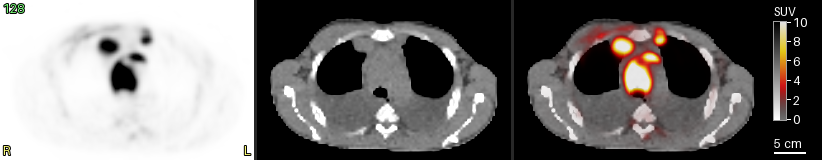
Axial 18F-FDG PET/CT slices; each shows PET in inverted grey, CT and fused PET/CT.
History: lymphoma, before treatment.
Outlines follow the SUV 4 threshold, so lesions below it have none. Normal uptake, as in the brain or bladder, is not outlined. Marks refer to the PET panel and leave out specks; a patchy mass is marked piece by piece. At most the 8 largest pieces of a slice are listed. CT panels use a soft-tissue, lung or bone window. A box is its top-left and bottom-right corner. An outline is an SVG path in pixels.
Slice 128, chest:
- On the right, box (99, 38), (119, 56), SUVmax 12.0
- In the mediastinum, near the midline, outline M120 58L114 62L109 72V83L115 94L127 91L134 94L137 91L135 67Z, SUVmax 15.1
- In the mediastinum, on the left, box (127, 53), (145, 63), SUVmax 12.0
- On the left, box (140, 30), (152, 46), SUVmax 9.8
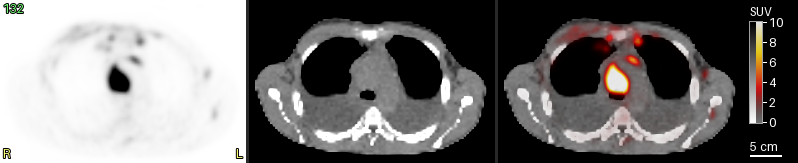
Slice 132, chest:
- In the mediastinum, near the midline, outline M112 64L107 74L109 89L117 94H126L132 82L116 64Z, SUVmax 16.0
- In the mediastinum, on the left, box (132, 56), (139, 64), SUVmax 6.3
- On the left, box (137, 38), (142, 43), SUVmax 5.6
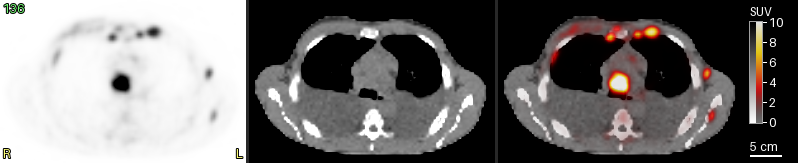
Slice 136, chest:
- In the mediastinum, near the midline, box (112, 74), (132, 94), SUVmax 15.4
- On the left, box (137, 31), (144, 38), SUVmax 7.0
- On the left, box (147, 28), (160, 38), SUVmax 9.1
- In the axilla, on the left, box (205, 69), (213, 76), SUVmax 6.7
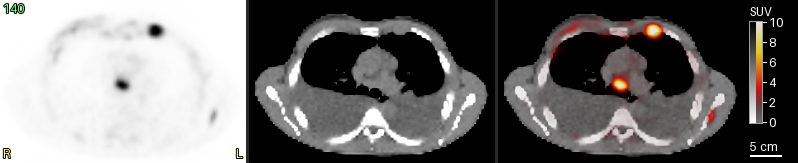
Slice 140, chest:
- In the mediastinum, near the midline, box (114, 79), (129, 91), SUVmax 10.6
- On the left, box (147, 25), (165, 38), SUVmax 11.2
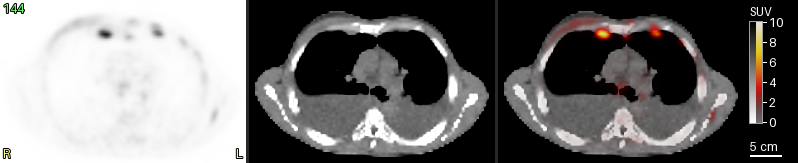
Slice 144, chest:
- On the right, box (99, 31), (112, 38), SUVmax 9.0
- On the left, box (155, 31), (162, 36), SUVmax 5.6
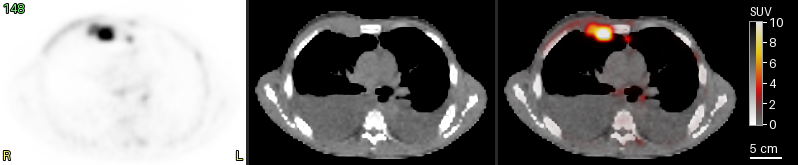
Slice 148, chest: tumour on the right, box (89, 25), (114, 41), SUVmax 12.2.
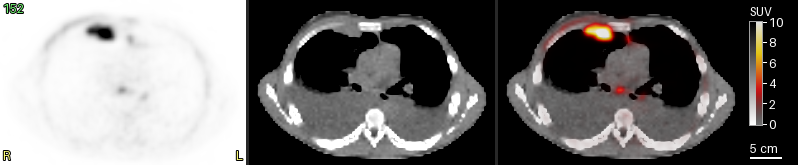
Slice 152, chest: tumour on the right, box (86, 25), (114, 41), SUVmax 12.8.
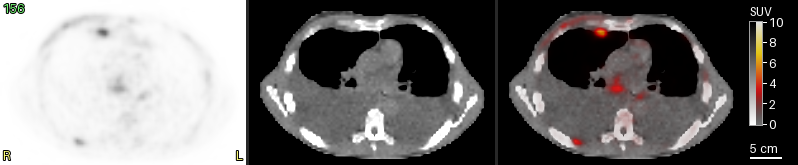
Slice 156, chest: tumour on the right, box (99, 30), (107, 36), SUVmax 6.3.
These slices show tumour at the level of the chest, mostly in the mediastinum, on both sides; the highest SUV on them is 16.0.
Histology: DLBCL (diffuse large B-cell lymphoma).